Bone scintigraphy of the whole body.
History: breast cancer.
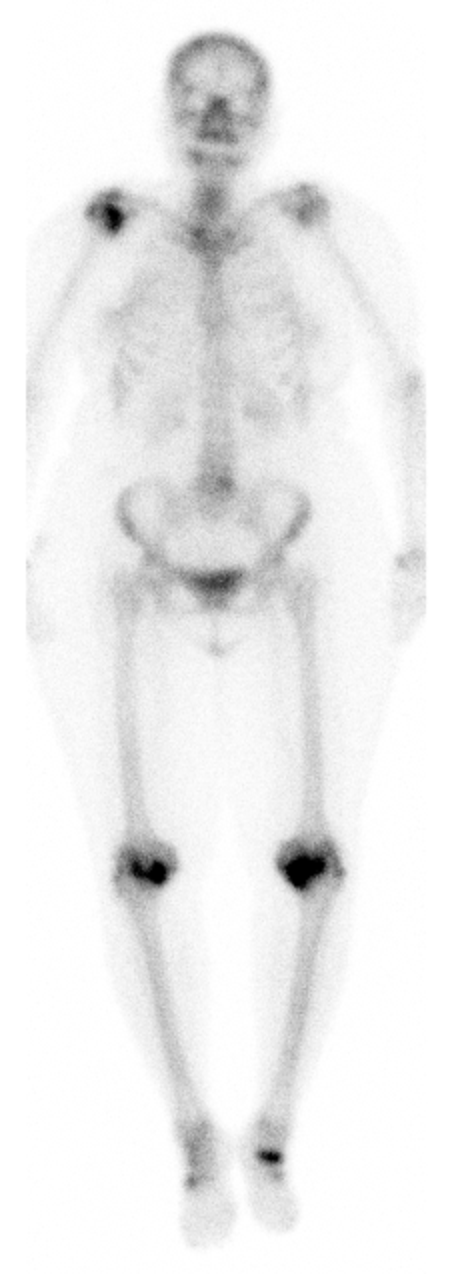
Anterior.
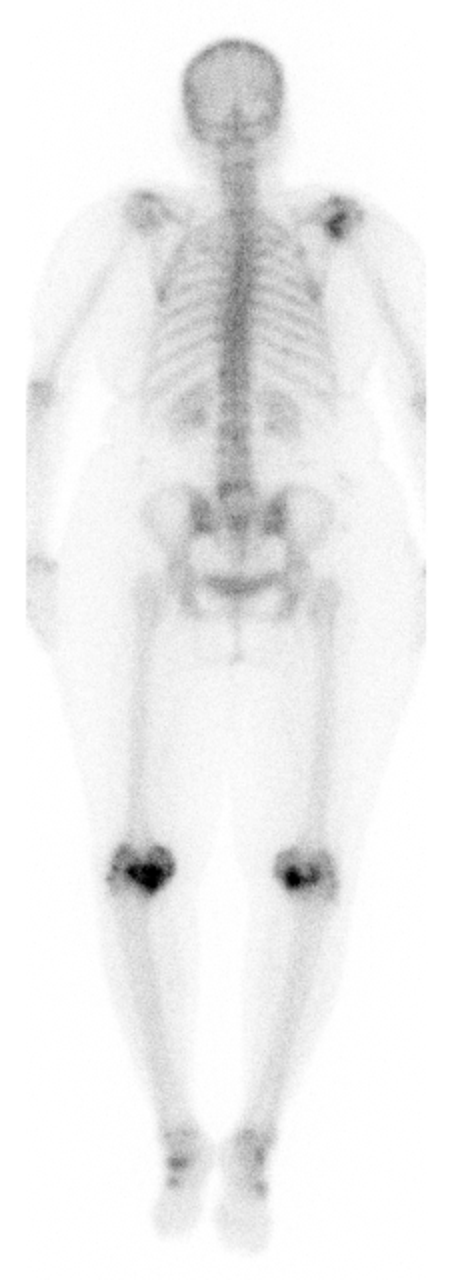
Posterior.
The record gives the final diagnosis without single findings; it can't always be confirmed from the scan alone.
The study was read as follows: no bone metastases.